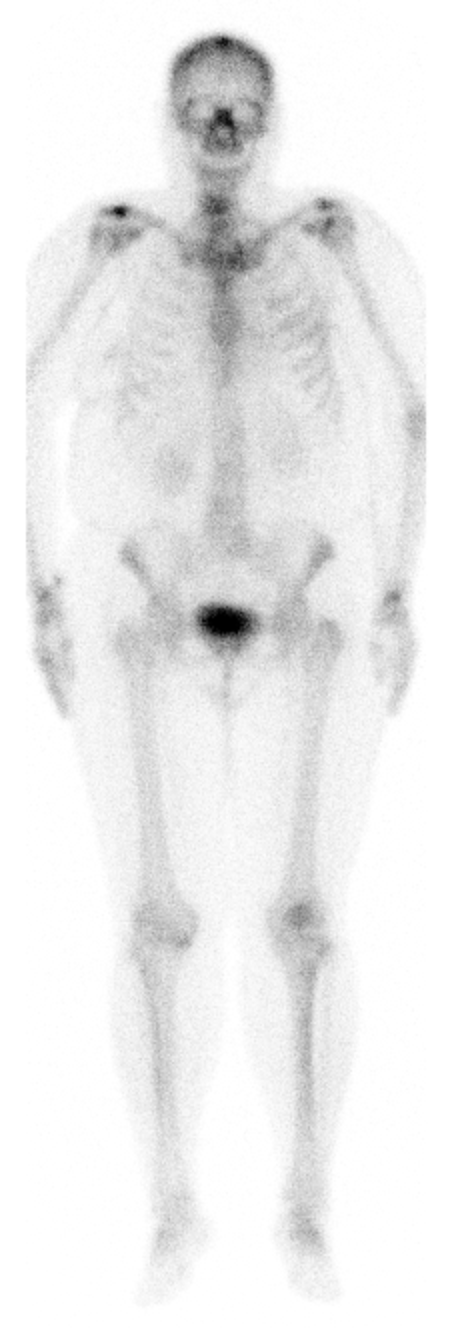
Anterior view.
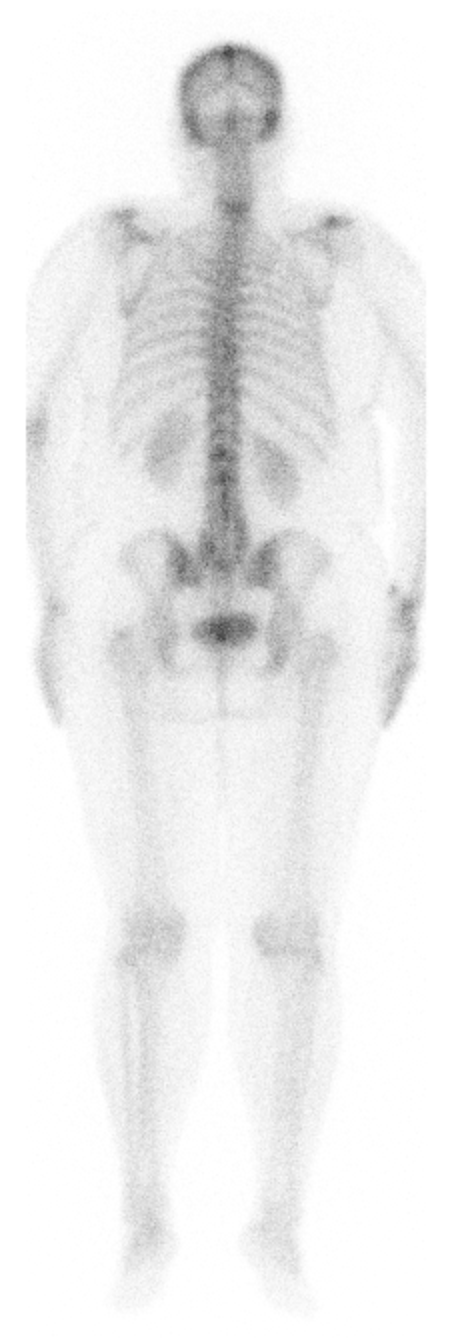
Posterior view.
Bone scintigraphy of the whole body.
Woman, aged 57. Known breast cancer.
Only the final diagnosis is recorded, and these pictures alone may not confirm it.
Diagnosis: no bone metastases